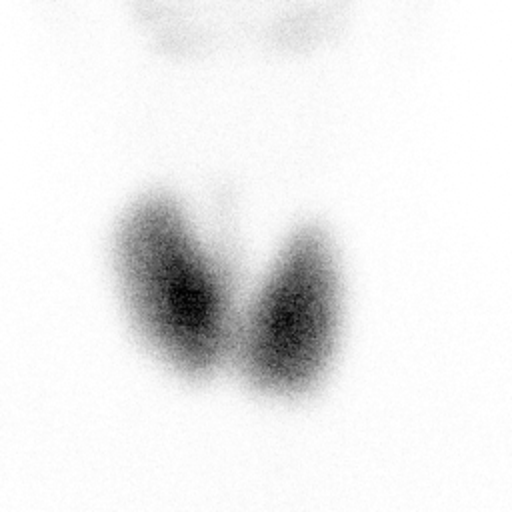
Thyroid scan on a gamma camera (technetium-99m pertechnetate).
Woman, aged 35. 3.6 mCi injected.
Anterior view.
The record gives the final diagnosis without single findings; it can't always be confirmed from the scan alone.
Nuclear physician's diagnosis: diffuse goiter.